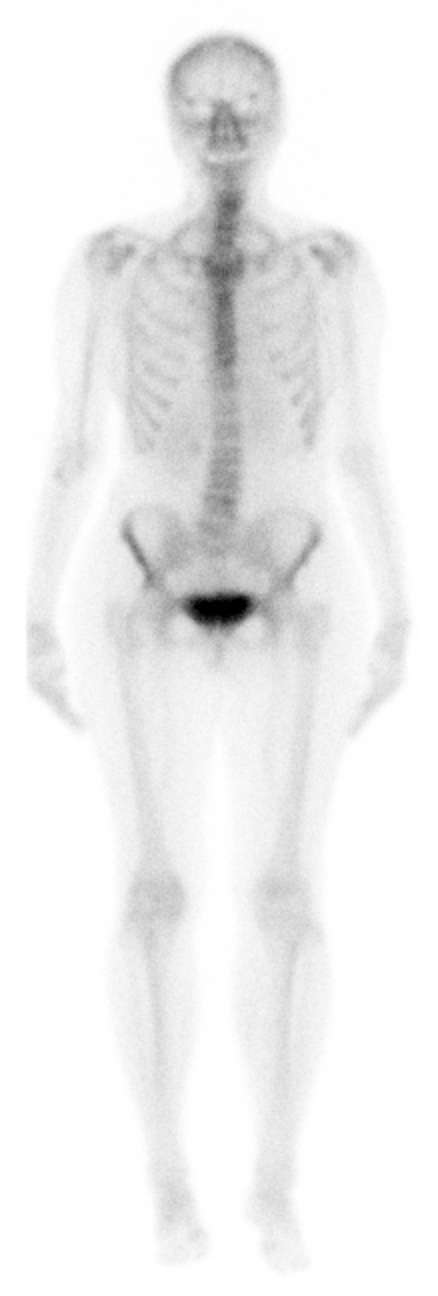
Anterior.
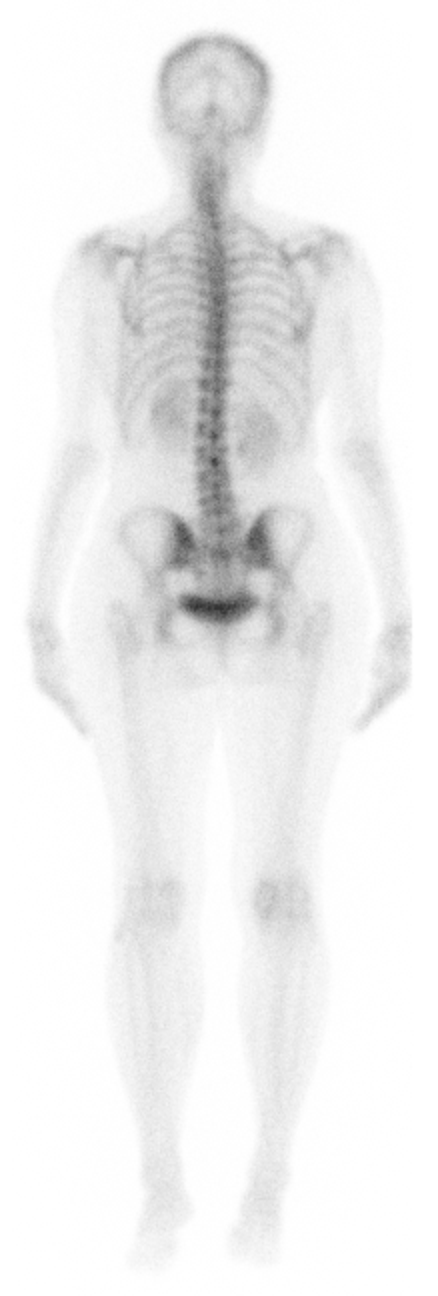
Posterior.
Whole-body bone scintigraphy with Tc-99m MDP.
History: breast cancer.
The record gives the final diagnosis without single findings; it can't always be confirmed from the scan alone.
Final read: no bone metastases.